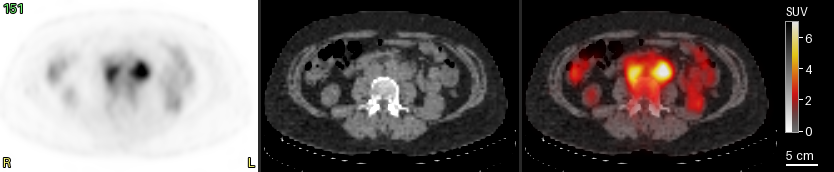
PET/CT with FDG, axial slices, top to bottom.
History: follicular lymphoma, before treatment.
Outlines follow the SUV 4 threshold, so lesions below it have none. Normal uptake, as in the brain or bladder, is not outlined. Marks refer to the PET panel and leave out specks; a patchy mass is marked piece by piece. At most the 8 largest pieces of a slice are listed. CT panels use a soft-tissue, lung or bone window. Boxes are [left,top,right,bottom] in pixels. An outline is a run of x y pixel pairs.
Slice 151, abdomen:
- On the right, box [105,65,120,82], SUVmax 6.1
- On the left, box [130,62,150,82], SUVmax 7.7
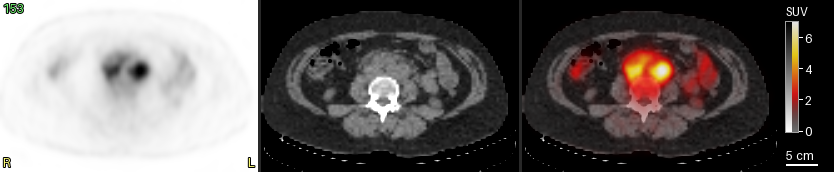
Slice 153, abdomen:
- On the right, outline 122 59 105 68 109 81 120 74, SUVmax 5.6
- On the left, box [128,62,148,80], SUVmax 7.3
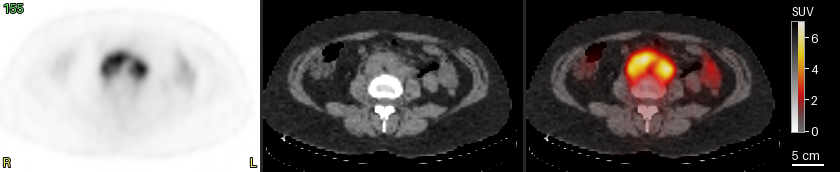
Slice 155, abdomen:
- Mainly on the right, crossing the midline, outline 116 52 103 62 103 75 112 75 120 69 126 60 130 59 130 55 124 52, SUVmax 6.8
- On the left, box [130,60,148,77], SUVmax 6.5
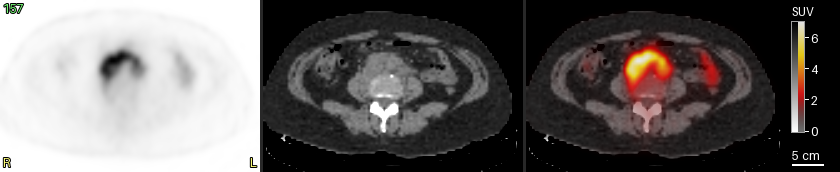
Slice 157, abdomen: tumour near the midline, outline 120 50 113 55 108 55 102 61 100 72 106 81 124 62 128 60 136 71 140 67 140 60 137 57, SUVmax 7.0.
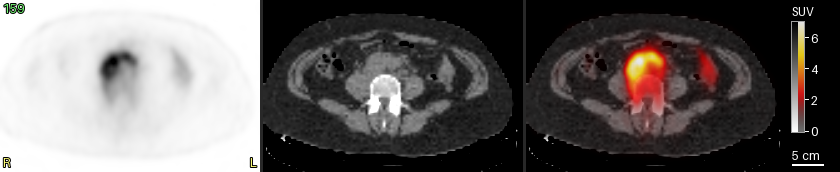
Slice 159, abdomen: tumour mainly on the right, crossing the midline, outline 118 52 116 55 110 55 102 64 100 72 105 82 110 82 118 74 122 62 135 64 135 58 129 52, SUVmax 7.6.
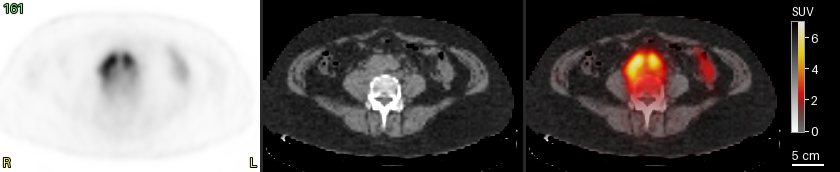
Slice 161, abdomen:
- On the right, box [100,55,118,80], SUVmax 6.6
- Near the midline, box [122,55,133,70], SUVmax 5.9
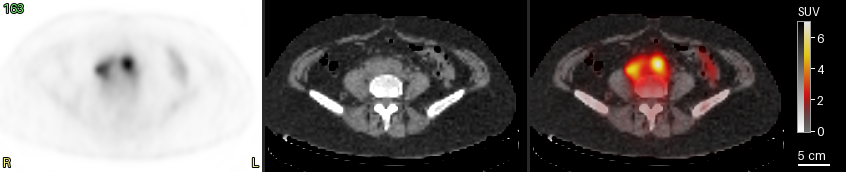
Slice 163, abdomen:
- On the right, box [97,65,110,77], SUVmax 5.2
- Near the midline, box [122,57,135,72], SUVmax 6.9
These slices show tumour at the level of the abdomen, on both sides; the highest SUV on them is 7.7.